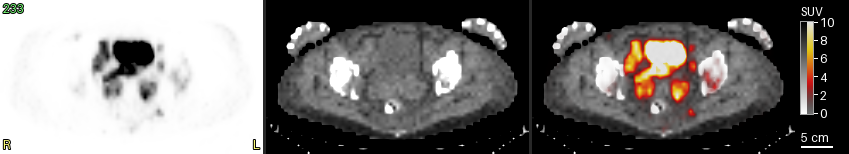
FDG PET/CT cross-sections from the top down: PET, CT and both together.
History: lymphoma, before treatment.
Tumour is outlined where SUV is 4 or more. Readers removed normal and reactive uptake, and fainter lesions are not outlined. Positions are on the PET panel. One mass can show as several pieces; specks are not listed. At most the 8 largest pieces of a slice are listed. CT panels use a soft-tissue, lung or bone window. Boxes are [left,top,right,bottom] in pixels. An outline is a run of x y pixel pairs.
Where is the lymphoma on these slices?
Slice 233, pelvis: tumour on the right, outline 100 41 99 53 92 59 93 72 101 72 102 64 109 61 106 46 109 42, SUVmax 9.6; on the right, box [102,75,123,99], SUVmax 9.4; on the left, box [140,82,157,102], SUVmax 10.9.
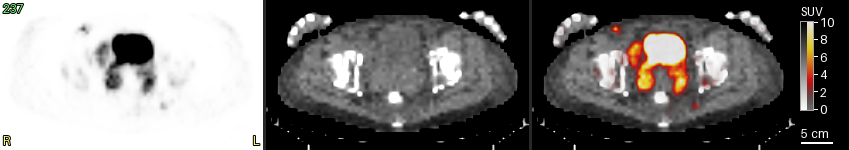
Slice 237, pelvis: tumour in the groin or lower iliac region, on the right, box [96,44,109,65], SUVmax 7.9; on the right, box [106,68,123,89], SUVmax 10.0; on the left, outline 152 69 137 72 136 72 143 77 144 92 154 88 157 76, SUVmax 10.2.
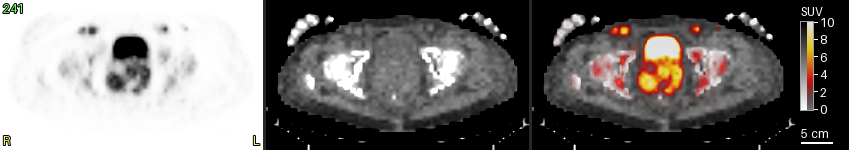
Slice 241, pelvis: tumour in the groin or lower iliac region, on the right, box [79,27,85,34], SUVmax 6.6; in the groin or lower iliac region, on the right, box [89,27,96,34], SUVmax 7.8; on both sides of the midline, outline 127 62 126 70 121 75 110 72 106 76 106 85 113 92 126 92 127 83 138 75 140 80 133 91 139 96 150 81 150 69 146 62 142 65 140 62, SUVmax 9.1; in the groin or lower iliac region, on the left, box [161,27,167,31], SUVmax 8.5.
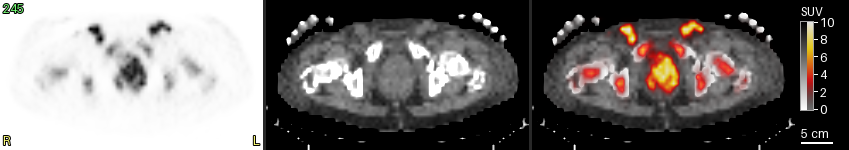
Slice 245, pelvis: tumour in the groin or lower iliac region, on the right, outline 93 24 89 30 96 37 96 44 102 44 102 31 98 24, SUVmax 11.1; near the midline, outline 131 58 120 65 116 88 122 89 125 82 139 92 147 84 147 73 136 58, SUVmax 9.5; in the groin or lower iliac region, on the left, outline 159 20 149 25 151 38 162 28 165 32 172 30 173 30, SUVmax 9.6.
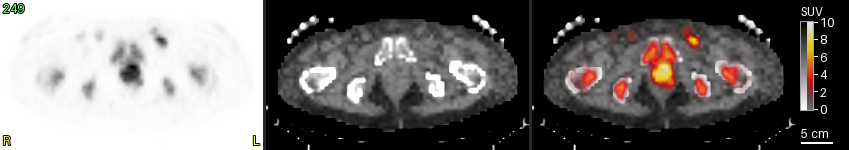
Slice 249, pelvis: tumour near the midline, outline 127 58 120 69 120 78 124 82 143 85 140 80 140 62, SUVmax 10.4.
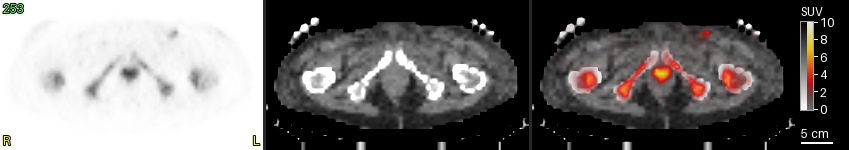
Slice 253, pelvis: tumour near the midline, box [123,69,137,82], SUVmax 7.8.
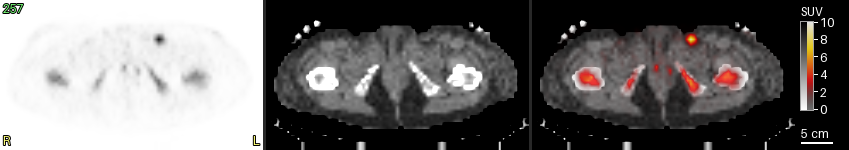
Slice 257, pelvis: tumour in the groin or lower iliac region, on the left, box [154,34,164,44], SUVmax 9.4.
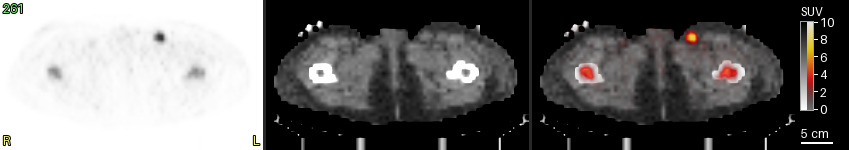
Slice 261, thighs: tumour in the groin or lower iliac region, on the left, box [154,34,164,41], SUVmax 8.1.
On these slices: tumour from the pelvis to the thighs, partly in the groin or lower iliac region, on both sides, SUVmax 11.1.
Tissue diagnosis: diffuse large B-cell lymphoma.